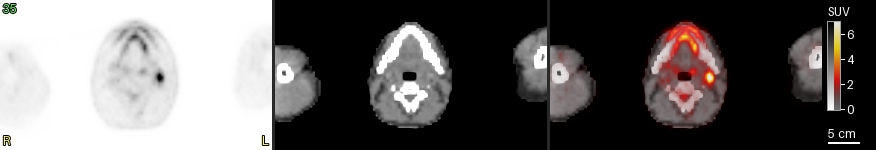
FDG PET/CT cross-sections from the top down: PET, CT and both together.
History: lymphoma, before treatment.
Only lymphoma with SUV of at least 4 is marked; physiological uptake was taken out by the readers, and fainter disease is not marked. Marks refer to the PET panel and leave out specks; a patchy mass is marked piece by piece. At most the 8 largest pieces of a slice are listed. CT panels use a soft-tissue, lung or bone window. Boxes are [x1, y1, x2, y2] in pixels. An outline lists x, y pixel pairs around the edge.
Slice 35, neck:
- Near the midline, box [129, 35, 137, 41], SUVmax 5.7
- On the left, box [140, 41, 146, 50], SUVmax 5.5
- On the left, box [155, 74, 164, 82], SUVmax 9.8
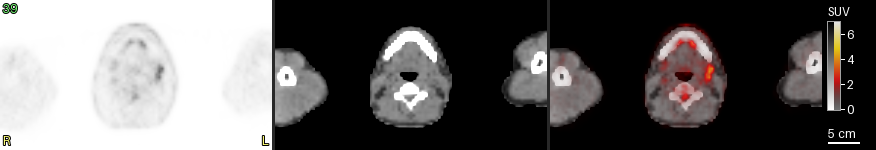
Slice 39, neck: tumour on the left, box [158, 67, 164, 73], SUVmax 4.1.
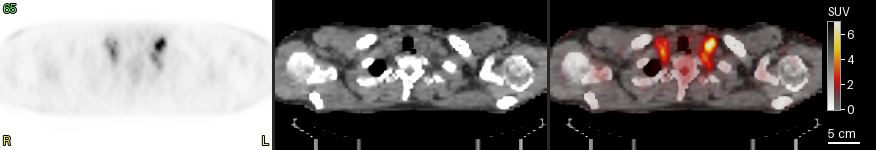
Slice 65, lower neck and thoracic inlet:
- On the right, box [111, 50, 114, 56], SUVmax 5.0
- On the left, outline [163, 38, 155, 42, 155, 49, 160, 53, 167, 42], SUVmax 7.5
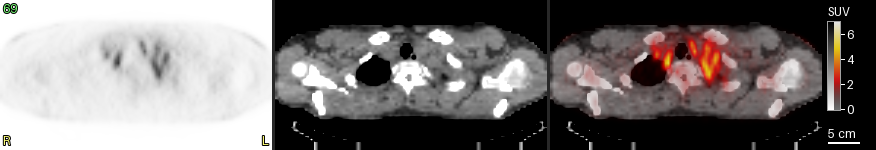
Slice 69, lower neck and thoracic inlet:
- On the right, box [114, 56, 120, 65], SUVmax 5.6
- On the left, box [152, 62, 161, 76], SUVmax 5.0
- On the left, box [164, 56, 167, 62], SUVmax 4.5
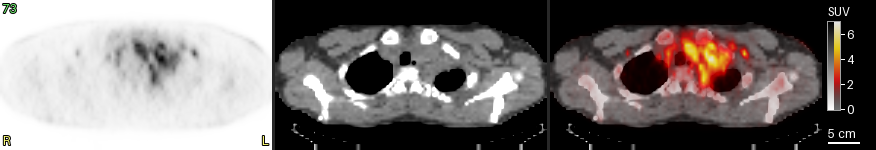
Slice 73, chest:
- In the mediastinum, near the midline, box [135, 44, 149, 61], SUVmax 5.9
- In the mediastinum, on the left, box [149, 64, 158, 85], SUVmax 5.4
- In the mediastinum, on the left, outline [158, 44, 152, 50, 152, 55, 158, 67, 169, 67, 178, 58, 178, 53, 168, 58, 161, 54, 162, 50, 167, 49, 168, 48], SUVmax 6.9
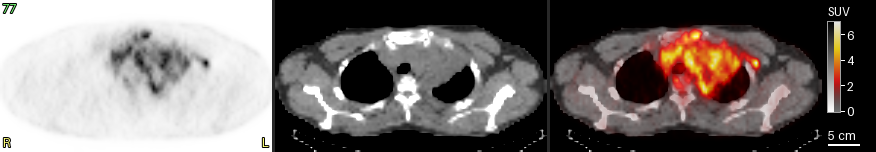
Slice 77, chest:
- In the mediastinum, on the right, outline [126, 47, 124, 53, 111, 53, 111, 61, 122, 64, 127, 56, 132, 54, 132, 48], SUVmax 6.2
- In bone, near the midline, box [135, 35, 137, 41], SUVmax 4.5
- In the mediastinum, on the left, outline [135, 50, 135, 64, 141, 73, 149, 78, 149, 87, 153, 94, 157, 94, 161, 86, 155, 86, 149, 72, 152, 68, 143, 62, 140, 50], SUVmax 7.0
- In bone, on the left, box [140, 32, 149, 38], SUVmax 6.4
- On the left, outline [157, 50, 161, 60, 157, 67, 166, 70, 168, 77, 169, 77, 173, 67, 172, 66, 168, 69, 167, 66, 173, 54, 169, 50], SUVmax 6.5
- On the left, box [175, 53, 181, 61], SUVmax 4.4
- On the left, box [181, 59, 190, 67], SUVmax 5.3
- In the axilla, on the left, box [202, 61, 208, 67], SUVmax 7.8
On these slices: tumour from the neck to the chest, partly in the mediastinum, on both sides, SUVmax 9.8.
Tissue diagnosis: Hodgkin lymphoma.